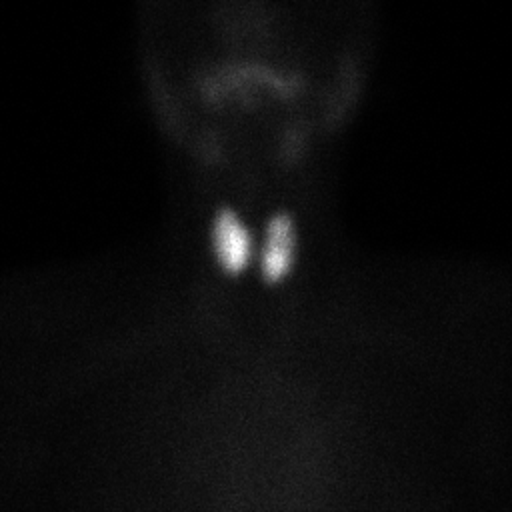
Anterior projection.
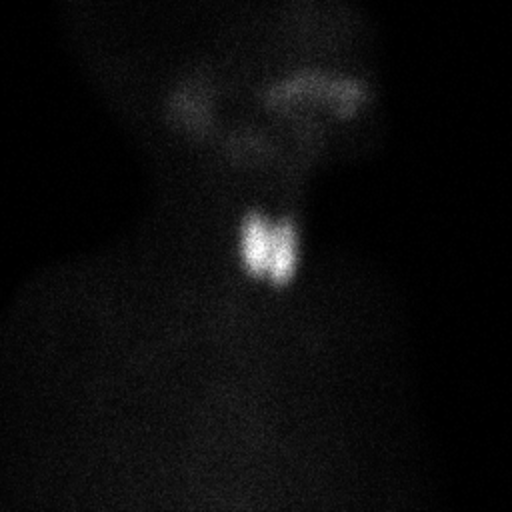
Right anterior oblique (RAO) projection.
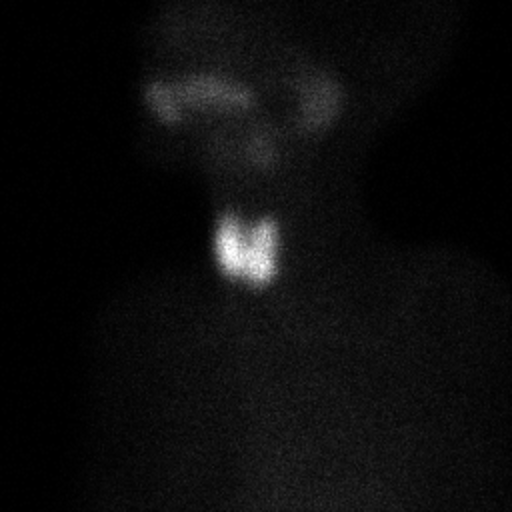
Left anterior oblique (LAO) projection.
Thyroid scintigraphy with Tc-99m pertechnetate.
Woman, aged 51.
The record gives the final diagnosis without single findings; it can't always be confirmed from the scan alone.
{"views": ["anterior", "right anterior oblique", "left anterior oblique"], "diagnosis": "diffuse goiter"}